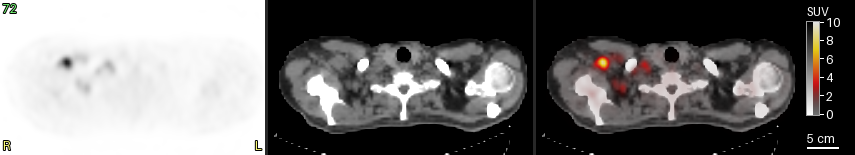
Axial 18F-FDG PET/CT slices; each shows PET in inverted grey, CT and fused PET/CT.
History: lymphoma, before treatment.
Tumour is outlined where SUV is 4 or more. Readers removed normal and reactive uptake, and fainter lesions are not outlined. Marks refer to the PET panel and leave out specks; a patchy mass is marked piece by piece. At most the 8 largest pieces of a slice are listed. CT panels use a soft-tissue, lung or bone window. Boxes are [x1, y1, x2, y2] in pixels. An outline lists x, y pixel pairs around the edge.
{"slice": 72, "level": "lower neck and thoracic inlet", "tumour": [{"place": "in the axilla, on the right", "box": [60, 57, 73, 68], "suv_max": 8.9}]}
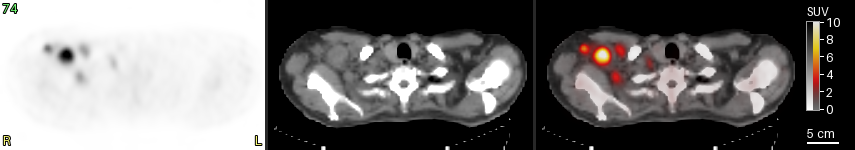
{"slice": 74, "level": "lower neck and thoracic inlet", "tumour": [{"place": "in the axilla, on the right", "box": [45, 45, 52, 53], "suv_max": 5.9}, {"place": "in the axilla, on the right", "box": [57, 48, 75, 63], "suv_max": 11.4}]}
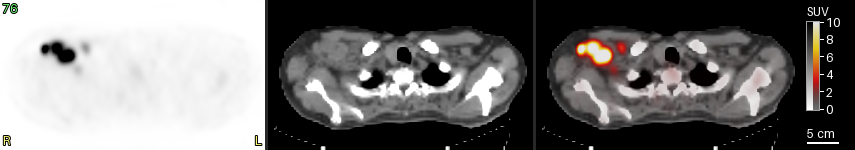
{"slice": 76, "level": "lower neck and thoracic inlet", "tumour": [{"place": "in the axilla, on the right", "outline": [53, 40, 51, 43, 45, 43, 40, 52, 43, 55, 53, 55, 60, 65, 74, 63, 75, 51, 62, 40], "suv_max": 18.4}]}
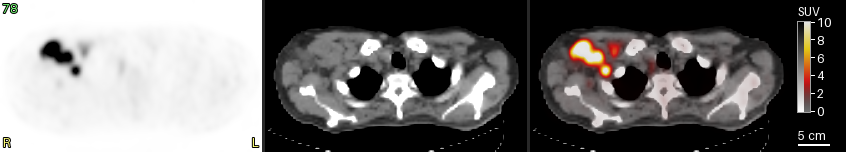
{"slice": 78, "level": "lower neck and thoracic inlet", "tumour": [{"place": "in the axilla, on the right", "outline": [48, 40, 40, 48, 40, 57, 43, 60, 54, 60, 58, 65, 69, 65, 70, 72, 77, 77, 80, 74, 80, 65, 75, 63, 75, 56, 69, 50, 62, 48, 62, 43, 59, 40], "suv_max": 17.6}]}
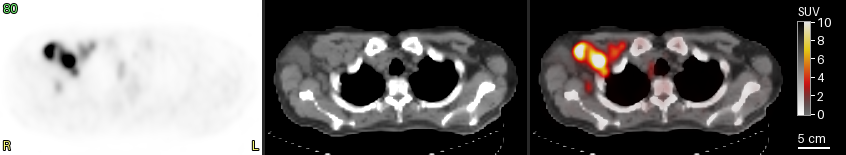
{"slice": 80, "level": "lower neck and thoracic inlet", "tumour": [{"place": "in the axilla, on the right", "outline": [49, 42, 42, 49, 45, 60, 56, 58, 65, 70, 70, 72, 70, 75, 77, 75, 75, 53, 66, 50, 56, 42], "suv_max": 17.7}]}
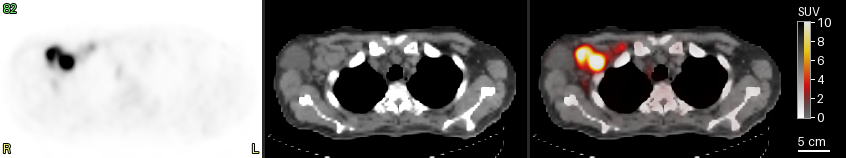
{"slice": 82, "level": "chest", "tumour": [{"place": "in the axilla, on the right", "outline": [53, 45, 45, 51, 47, 64, 55, 65, 56, 63, 60, 70, 67, 73, 72, 70, 75, 67, 75, 56, 72, 53, 67, 53, 59, 45], "suv_max": 15.9}]}
These slices show tumour from the thoracic inlet to the chest, in the axilla, on the right; the highest SUV on them is 18.4.
Tissue diagnosis: DLBCL (diffuse large B-cell lymphoma).